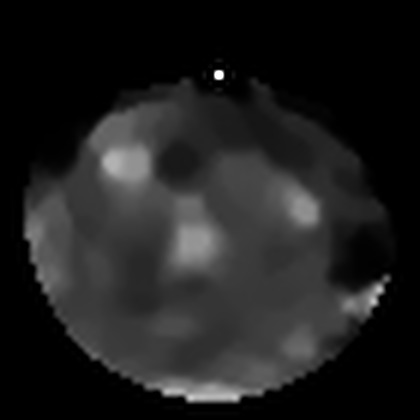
Cardiac SPECT, 99mTc-sestamibi at rest.
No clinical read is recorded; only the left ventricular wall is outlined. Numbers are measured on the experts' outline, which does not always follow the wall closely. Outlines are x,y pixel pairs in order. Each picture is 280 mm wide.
The front of the chest is at the top and the patient's left on the right.
Transaxial slice 1 of 7, from the top down, 12 mm apart.
Wall outline [189,228,200,228,209,237,200,251,184,251,180,247,180,237].
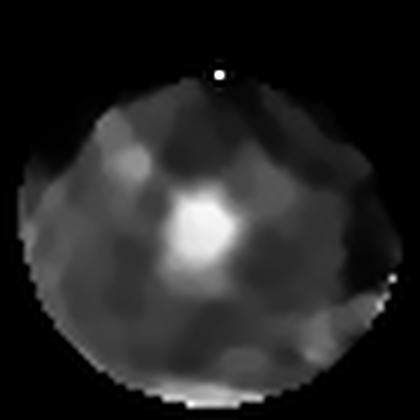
Slice 2.
Wall outline [207,186,225,198,239,219,239,236,212,269,177,269,168,260,168,219,174,212,174,201,183,192,200,192].
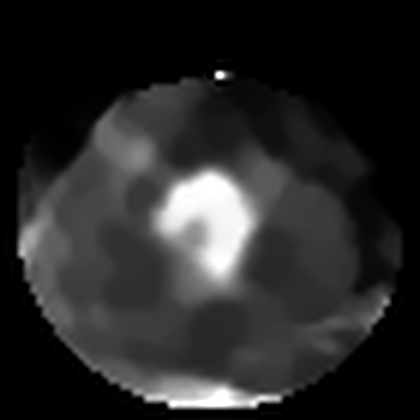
Slice 3.
Wall outline [207,168,227,176,249,198,257,213,257,224,239,255,239,266,224,287,204,279,190,252,156,229,156,213,168,200,170,186].
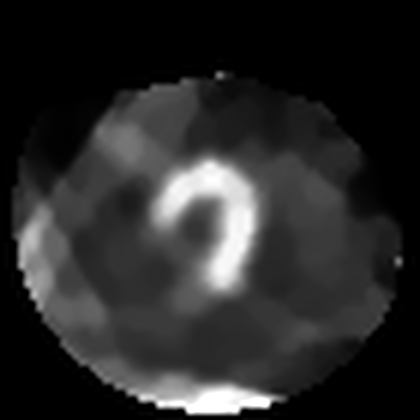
Slice 4.
Wall outline [201,162,224,162,245,176,257,201,257,230,251,237,251,248,239,267,239,278,224,293,216,291,204,278,204,261,222,236,221,200,195,197,166,225,156,218,156,201,170,174,177,168,194,168].
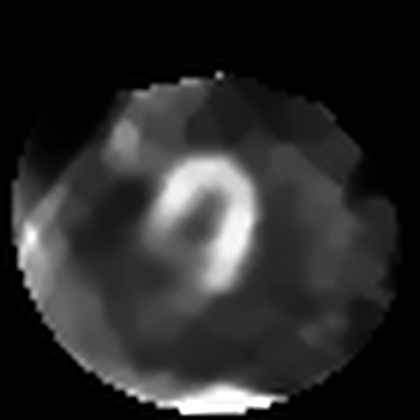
Slice 5.
Wall outline [189,156,224,156,251,183,251,200,257,207,251,242,233,278,224,287,208,287,204,283,204,249,216,236,216,225,222,218,219,192,204,193,170,227,156,223,162,177].
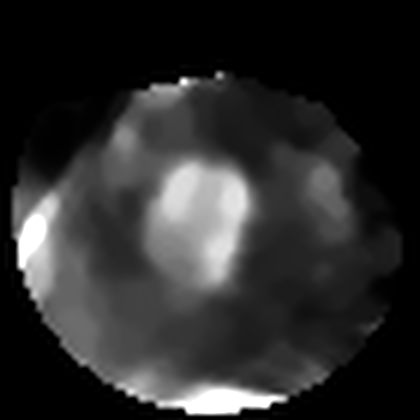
Slice 6.
Wall outline [183,162,230,168,251,195,251,212,239,225,239,248,218,281,200,280,198,261,191,248,164,244,156,230,156,201,162,194,162,177].
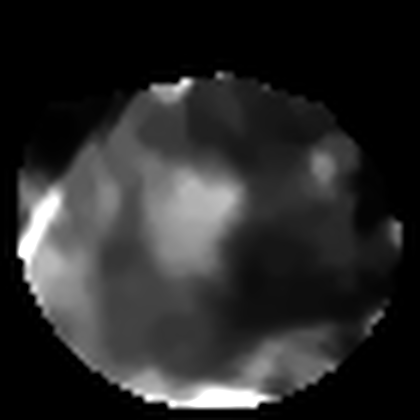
Slice 7.
Wall outline [183,180,230,186,239,195,219,227,194,251,178,251,174,247,179,231,174,223,174,201,178,196,176,187].
Outlined in 3D, the left ventricular wall measures 203 mL.